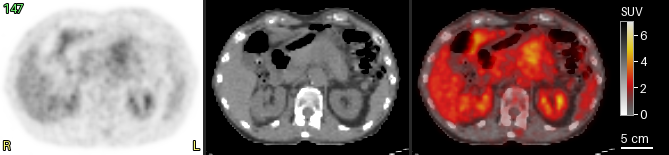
FDG PET/CT cross-sections from the top down: PET, CT and both together.
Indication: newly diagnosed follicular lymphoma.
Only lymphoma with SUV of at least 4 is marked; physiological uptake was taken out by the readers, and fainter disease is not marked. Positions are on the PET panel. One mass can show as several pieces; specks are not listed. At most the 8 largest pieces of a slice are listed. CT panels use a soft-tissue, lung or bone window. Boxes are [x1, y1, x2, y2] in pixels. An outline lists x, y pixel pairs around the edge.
{"slice": 147, "level": "abdomen", "tumour": [{"place": "on the left", "box": [114, 50, 123, 64], "suv_max": 4.4}]}
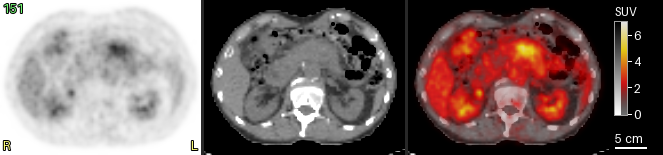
{"slice": 151, "level": "abdomen", "tumour": [{"place": "on the left", "box": [110, 43, 128, 59], "suv_max": 5.8}]}
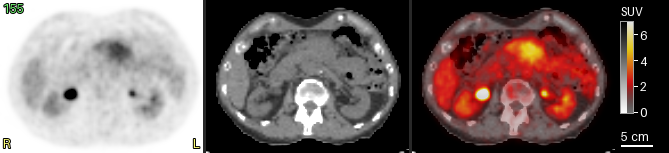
{"slice": 155, "level": "abdomen", "tumour": [{"place": "on the left", "box": [107, 41, 130, 62], "suv_max": 5.5}]}
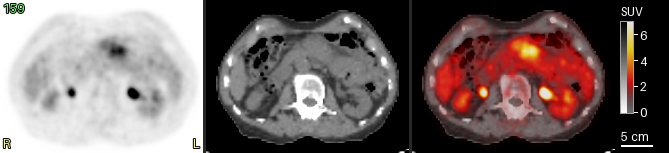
{"slice": 159, "level": "abdomen", "tumour": [{"place": "on the left", "box": [109, 43, 125, 57], "suv_max": 6.9}]}
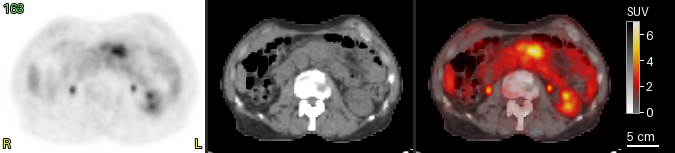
{"slice": 163, "level": "abdomen", "tumour": [{"place": "on the left", "box": [112, 46, 125, 57], "suv_max": 6.6}]}
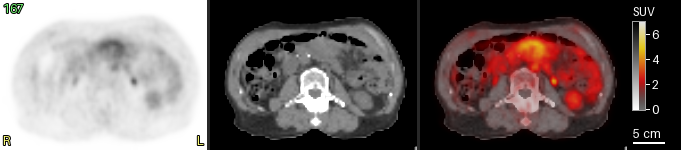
{"slice": 167, "level": "abdomen", "tumour": [{"place": "on the left", "outline": [110, 41, 103, 43, 101, 47, 115, 46, 118, 52, 123, 52, 123, 46, 118, 41], "suv_max": 4.7}]}
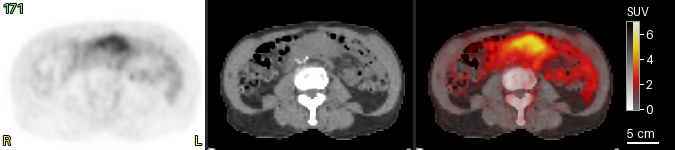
{"slice": 171, "level": "abdomen", "tumour": [{"place": "mainly on the left, crossing the midline", "outline": [108, 36, 105, 39, 96, 41, 96, 48, 106, 48, 110, 45, 114, 52, 127, 52, 130, 49, 125, 39, 120, 36], "suv_max": 5.4}]}
On these slices: tumour at the level of the abdomen, SUVmax 6.9.